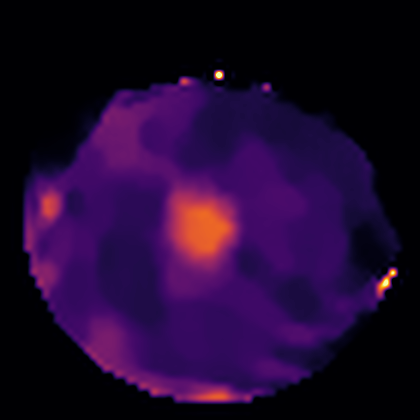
Tc-99m MIBI myocardial perfusion SPECT at rest, CZT camera.
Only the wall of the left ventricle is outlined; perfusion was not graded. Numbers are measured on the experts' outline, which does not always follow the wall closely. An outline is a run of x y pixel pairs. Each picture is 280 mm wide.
The front of the chest is at the top and the patient's left on the right.
Transaxial slice 1 of 7, from the top down, 12 mm apart.
Wall outline 178 198 212 198 237 217 233 236 212 257 195 257 181 249 174 236 174 202.
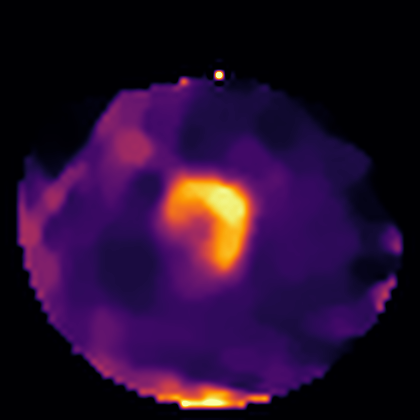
Slice 2.
Wall outline 178 174 218 174 225 180 236 180 251 195 257 218 245 237 239 260 224 275 216 273 198 254 202 229 171 227 162 218 168 189.
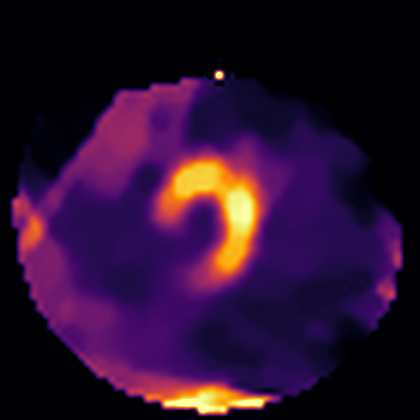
Slice 3.
Wall outline 189 156 218 156 242 168 263 195 263 218 251 237 251 254 243 269 224 281 210 277 210 255 222 242 222 213 215 200 201 197 170 221 156 212 156 201 168 177.
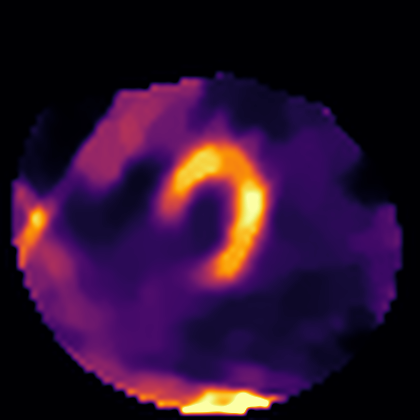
Slice 4.
Wall outline 207 138 224 138 239 146 269 183 269 212 263 219 263 230 245 266 230 281 212 280 210 261 228 242 228 225 234 218 232 186 224 179 207 179 176 209 162 205 162 189 176 162.
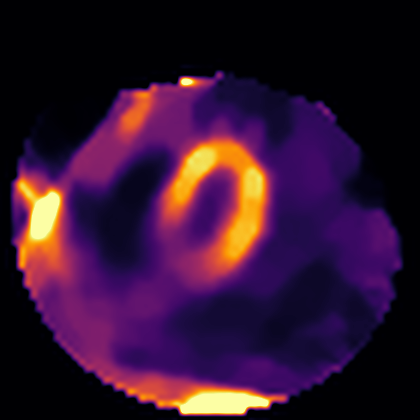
Slice 5.
Wall outline 207 138 236 138 269 177 263 230 255 245 224 275 213 275 206 269 204 250 215 243 234 206 231 174 210 175 197 189 189 209 176 221 162 217 162 195 180 159.
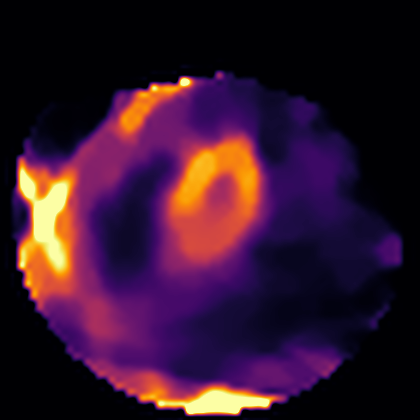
Slice 6.
Wall outline 225 138 250 140 263 188 257 195 257 212 249 227 221 255 206 263 195 263 174 242 174 231 168 224 168 189 180 176 192 146 218 144.
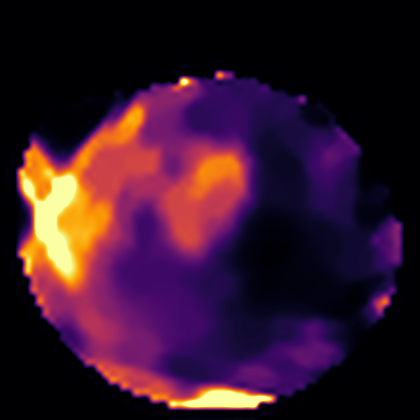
Slice 7.
Wall outline 196 150 237 151 245 165 245 188 227 213 213 215 205 222 203 242 189 251 175 243 170 217 180 206 180 195 186 188 186 165.
Volume of the experts' 3D outline of the wall: 231 mL.